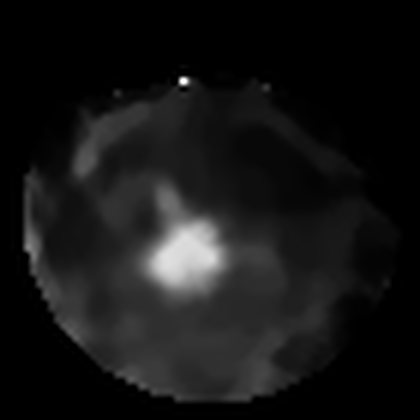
Tc-99m MIBI myocardial perfusion SPECT, CZT camera.
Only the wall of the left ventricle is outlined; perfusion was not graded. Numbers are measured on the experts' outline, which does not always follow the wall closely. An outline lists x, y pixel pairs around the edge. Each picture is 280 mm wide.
The front of the chest is at the top and the patient's left on the right.
Transaxial slice 1 of 6, from the top down, 12 mm apart.
Wall outline [175, 212, 209, 218, 227, 255, 215, 279, 188, 293, 171, 293, 150, 272, 150, 249, 166, 233].
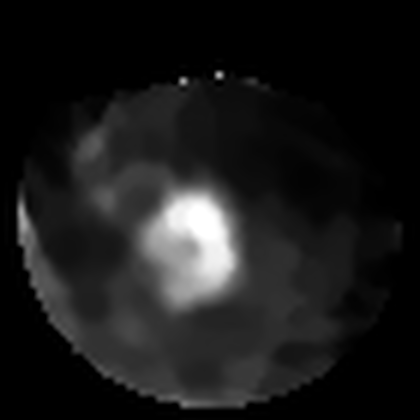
Slice 2.
Wall outline [177, 186, 209, 188, 227, 207, 233, 219, 233, 236, 239, 243, 239, 266, 231, 281, 218, 293, 188, 305, 177, 305, 170, 299, 156, 261, 144, 248, 144, 225].
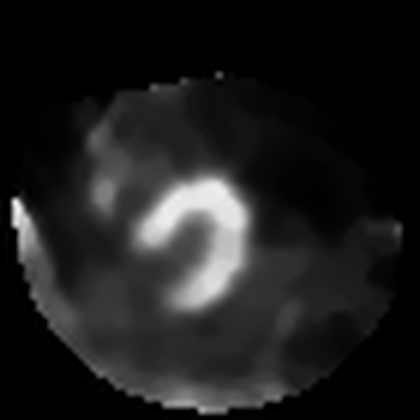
Slice 3.
Wall outline [207, 174, 227, 176, 245, 201, 245, 260, 221, 297, 189, 311, 175, 303, 174, 291, 204, 254, 204, 231, 189, 221, 164, 245, 142, 245, 138, 241, 138, 225, 146, 210, 174, 182, 200, 180].
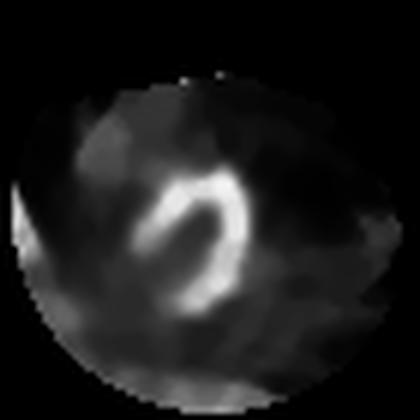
Slice 4.
Wall outline [219, 168, 237, 175, 245, 189, 251, 236, 245, 243, 245, 260, 239, 267, 237, 287, 206, 311, 184, 311, 180, 307, 180, 291, 204, 266, 222, 230, 222, 219, 209, 205, 201, 203, 179, 225, 146, 245, 138, 241, 138, 225, 150, 212, 168, 176, 212, 174].
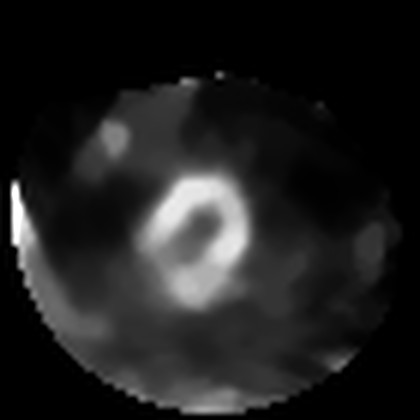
Slice 5.
Wall outline [177, 174, 224, 174, 245, 201, 245, 224, 251, 231, 245, 254, 231, 281, 206, 305, 180, 303, 162, 284, 162, 273, 144, 248, 144, 225]; cavity [201, 216, 214, 218, 213, 233, 200, 245, 182, 244, 182, 234].
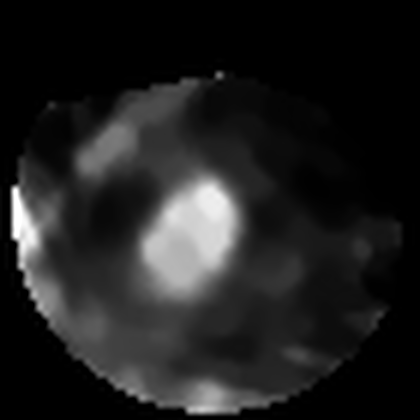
Slice 6.
Wall outline [201, 174, 212, 174, 233, 195, 239, 207, 239, 242, 225, 269, 210, 277, 201, 292, 181, 297, 162, 291, 144, 266, 144, 237, 164, 198].
Outlined in 3D, the left ventricular wall measures 253 mL.